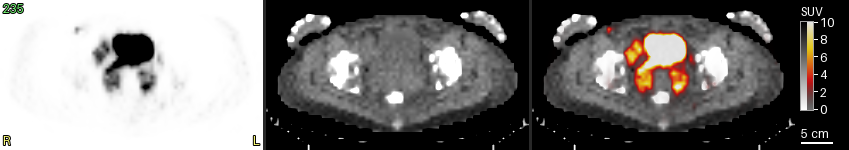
Axial 18F-FDG PET/CT slices; each shows PET in inverted grey, CT and fused PET/CT.
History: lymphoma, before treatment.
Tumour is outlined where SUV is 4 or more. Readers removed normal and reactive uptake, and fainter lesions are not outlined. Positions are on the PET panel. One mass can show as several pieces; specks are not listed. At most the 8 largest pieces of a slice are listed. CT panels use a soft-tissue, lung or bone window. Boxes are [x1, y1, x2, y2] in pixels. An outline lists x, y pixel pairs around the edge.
Slice 235, pelvis: tumour on the right, outline [103, 41, 93, 52, 97, 65, 109, 54, 109, 42], SUVmax 9.7; on the right, box [103, 72, 120, 92], SUVmax 8.5; on the left, box [137, 72, 157, 92], SUVmax 12.9.
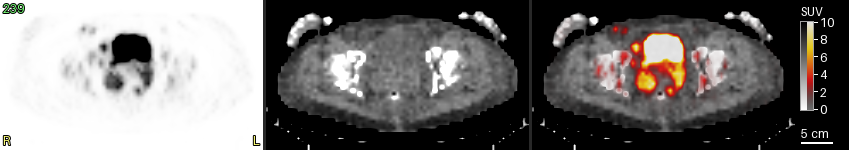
Slice 239, pelvis: tumour in the groin or lower iliac region, on the right, box [99, 44, 106, 51], SUVmax 10.0; on the right, box [106, 72, 123, 92], SUVmax 9.9; on the left, box [137, 65, 154, 89], SUVmax 9.1; on the left, box [137, 89, 140, 96], SUVmax 8.1.
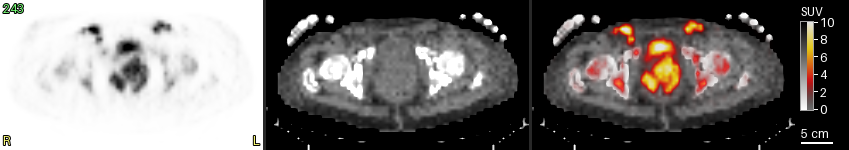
Slice 243, pelvis: tumour in the groin or lower iliac region, on the right, outline [94, 24, 83, 27, 82, 34, 87, 31, 93, 34, 98, 45, 102, 39], SUVmax 11.8; on both sides of the midline, outline [134, 55, 120, 69, 121, 74, 113, 72, 109, 77, 121, 93, 128, 82, 133, 84, 134, 93, 147, 84, 147, 66, 139, 55], SUVmax 9.6; in the groin or lower iliac region, on the left, box [154, 21, 171, 34], SUVmax 9.5.
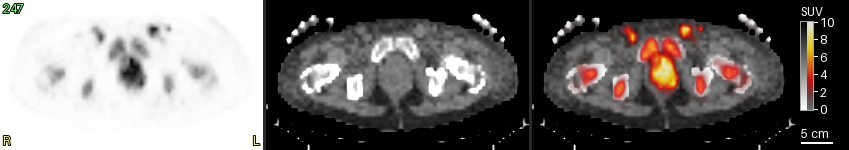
Slice 247, pelvis: tumour in the groin or lower iliac region, on the right, box [96, 31, 102, 41], SUVmax 7.2; near the midline, outline [127, 55, 120, 65, 120, 82, 126, 84, 127, 89, 131, 85, 134, 89, 142, 89, 147, 76, 140, 62, 133, 55], SUVmax 9.7; in the groin or lower iliac region, on the left, box [150, 24, 157, 34], SUVmax 9.1.
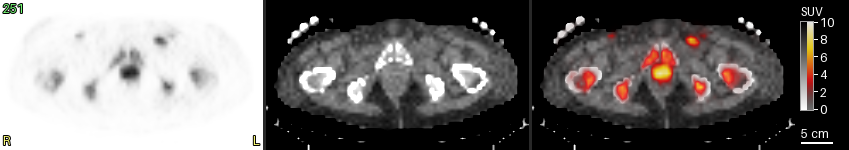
Slice 251, pelvis: tumour near the midline, box [120, 65, 140, 79], SUVmax 9.2.
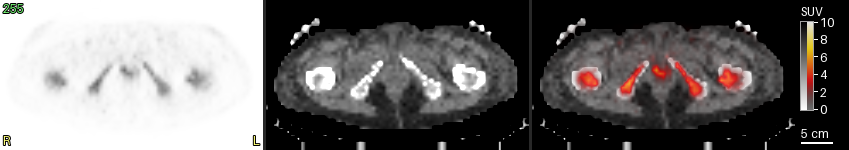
Slice 255, pelvis: tumour near the midline, box [123, 69, 133, 75], SUVmax 5.8.
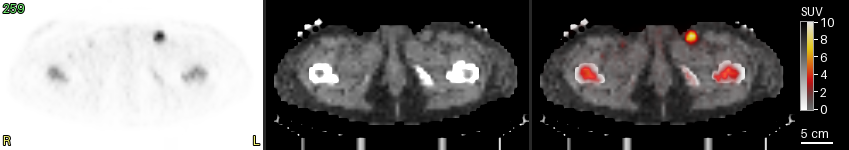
Slice 259, thighs: tumour in the groin or lower iliac region, on the left, box [154, 31, 164, 41], SUVmax 9.4.
On these slices: tumour from the pelvis to the thighs, partly in the groin or lower iliac region, on both sides, SUVmax 12.9.
Histology: diffuse large B-cell lymphoma.